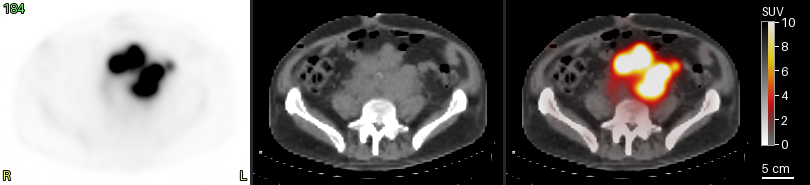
FDG PET/CT cross-sections from the top down: PET, CT and both together.
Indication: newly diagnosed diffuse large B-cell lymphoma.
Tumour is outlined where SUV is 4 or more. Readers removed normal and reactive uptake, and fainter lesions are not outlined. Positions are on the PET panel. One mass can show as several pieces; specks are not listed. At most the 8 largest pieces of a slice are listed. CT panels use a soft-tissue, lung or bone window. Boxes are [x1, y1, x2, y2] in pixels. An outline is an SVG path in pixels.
Slice 184, pelvis: tumour on both sides of the midline, outline M131 42L107 59V71L114 78H129L127 91L141 103H149L160 94L163 81L175 69V63L169 60L159 62L152 60L142 45Z, SUVmax 21.5.
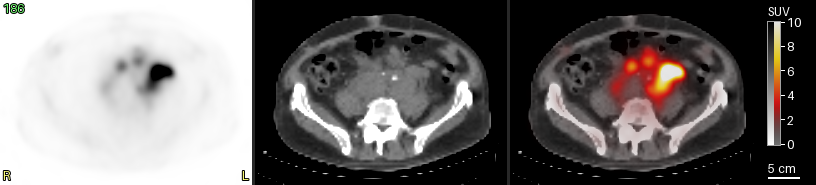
Slice 186, pelvis:
- Near the midline, box [117, 60, 127, 73], SUVmax 5.9
- On the left, box [132, 55, 145, 67], SUVmax 5.6
- On the left, outline M151 62L147 68L145 81L137 88L143 95H154L166 80H172L175 77V68L172 65L166 62Z, SUVmax 20.4
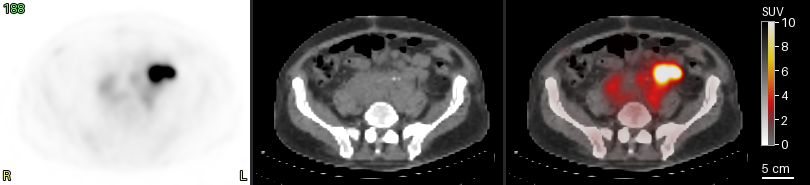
Slice 188, pelvis: tumour on the left, outline M154 62L147 66L145 71L151 88H159L167 80H174L178 76V71L172 65L166 62Z, SUVmax 21.9.
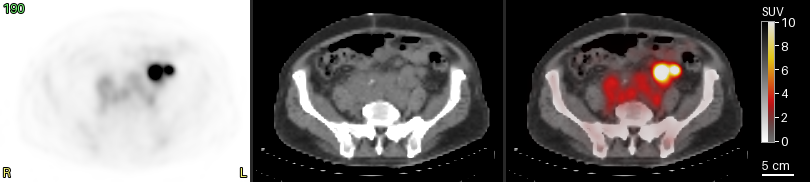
Slice 190, pelvis: tumour on the left, outline M151 62L147 66V79L156 85H162L167 77H172L175 74V68L172 65Z, SUVmax 22.8.
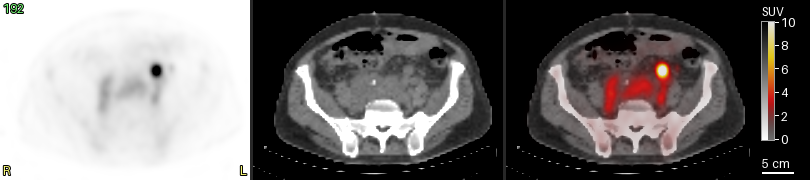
Slice 192, pelvis: tumour on the left, box [150, 62, 163, 80], SUVmax 17.0.
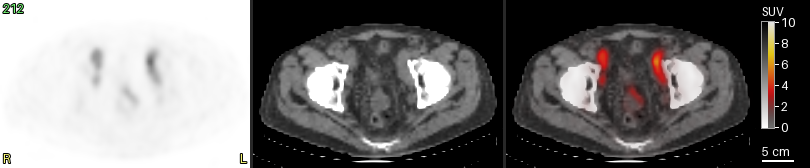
Slice 212, pelvis: tumour on the right, box [95, 55, 98, 60], SUVmax 4.1.
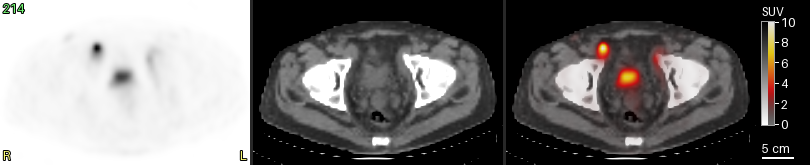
Slice 214, pelvis: tumour on the right, box [92, 42, 103, 55], SUVmax 10.2.
On these slices: tumour at the level of the pelvis, on both sides, SUVmax 22.8.